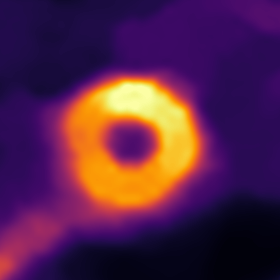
Cardiac SPECT, 99mTc-sestamibi at rest.
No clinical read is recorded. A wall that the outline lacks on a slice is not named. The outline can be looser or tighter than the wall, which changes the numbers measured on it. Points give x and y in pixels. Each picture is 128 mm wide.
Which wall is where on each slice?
Short axis, apical third.
Anterior wall at x=131, y=96, lateral wall at x=182, y=146, inferior wall at x=131, y=192 and septum at x=83, y=145.
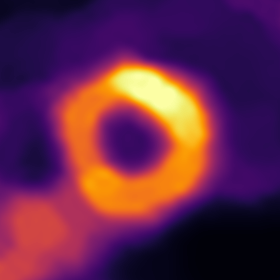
Mid-ventricular short-axis slice.
Anterior wall at x=134, y=82, lateral wall at x=192, y=139, inferior wall at x=134, y=199 and septum at x=78, y=139.
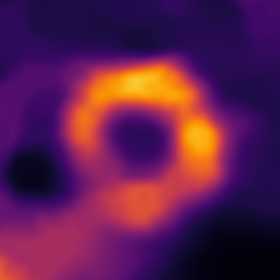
Short axis, basal third.
Anterior wall at x=145, y=82, lateral wall at x=201, y=140, inferior wall at x=144, y=202 and septum at x=86, y=140.
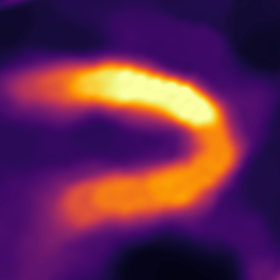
Vertical long-axis slice.
Anterior wall at x=127, y=83, apex at x=215, y=142 and inferior wall at x=127, y=199.
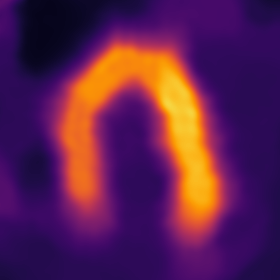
Horizontal long-axis slice.
Apex at x=128, y=62, lateral wall at x=189, y=139 and septum at x=75, y=138.